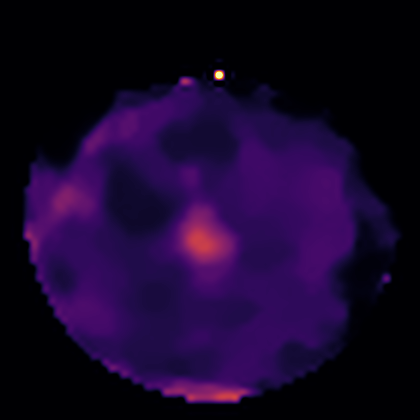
Tc-99m MIBI myocardial perfusion SPECT at rest, CZT camera.
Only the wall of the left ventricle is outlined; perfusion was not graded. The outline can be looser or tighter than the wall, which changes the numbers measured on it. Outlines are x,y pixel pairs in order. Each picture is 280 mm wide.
The front of the chest is at the top and the patient's left on the right.
Transaxial slice 1 of 8, from the top down, 12 mm apart.
Wall outline [193,218,221,243,211,263,190,263,186,259,180,231].
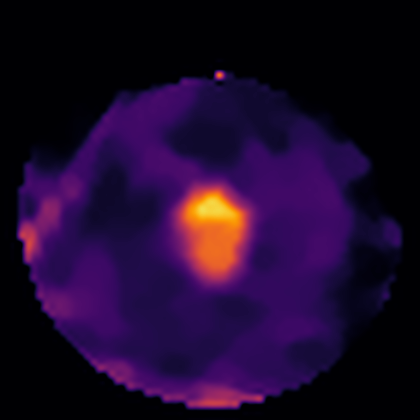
Slice 2.
Wall outline [195,186,224,186,239,194,251,213,251,236,229,281,207,281,194,274,186,255,174,242,174,207].
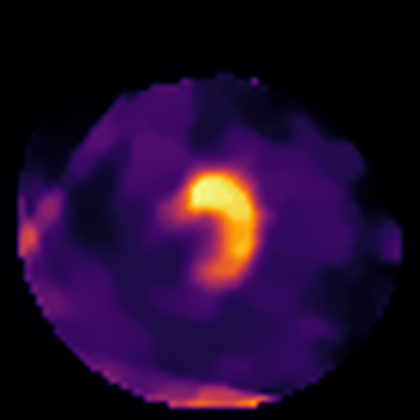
Slice 3.
Wall outline [201,168,239,170,251,183,263,213,251,266,230,287,207,287,194,274,210,254,209,224,171,221,162,212,182,180].
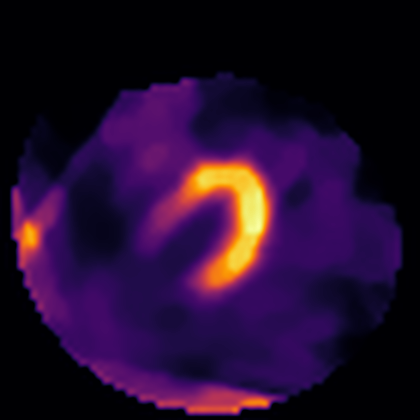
Slice 4.
Wall outline [195,162,248,162,269,183,269,236,257,255,257,266,239,285,225,287,218,293,207,293,194,286,192,279,228,236,227,200,213,197,170,227,156,223,156,207].
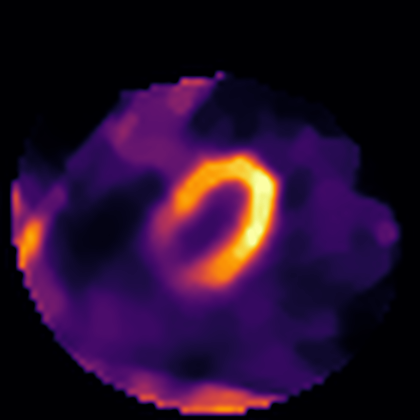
Slice 5.
Wall outline [231,150,248,150,281,183,275,195,269,242,256,261,246,266,245,278,239,285,225,287,218,293,195,293,180,285,174,273,183,264,194,264,209,256,232,233,246,195,232,181,219,185,199,204,191,219,175,228,164,245,156,241,156,213,180,182,188,163,201,156,224,156].
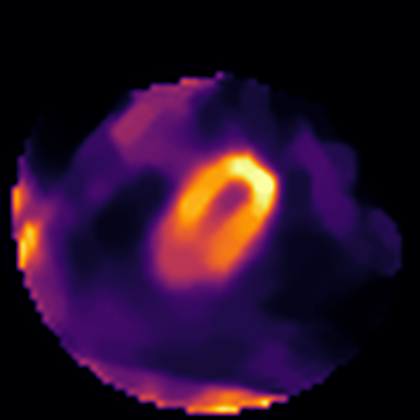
Slice 6.
Wall outline [225,150,248,150,273,174,275,206,257,242,227,279,166,281,156,266,156,225,168,212,169,200,179,195,188,168].
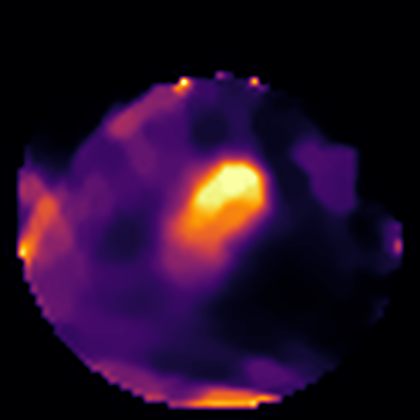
Slice 7.
Wall outline [225,156,248,156,261,168,269,183,269,206,253,222,231,256,194,281,183,281,168,271,168,261,162,254,162,231,186,188,188,174].
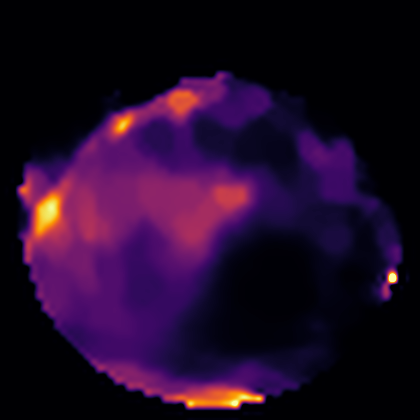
Slice 8.
Wall outline [214,186,241,186,245,200,236,209,196,227,192,213].
Outlined in 3D, the left ventricular wall measures 289 mL.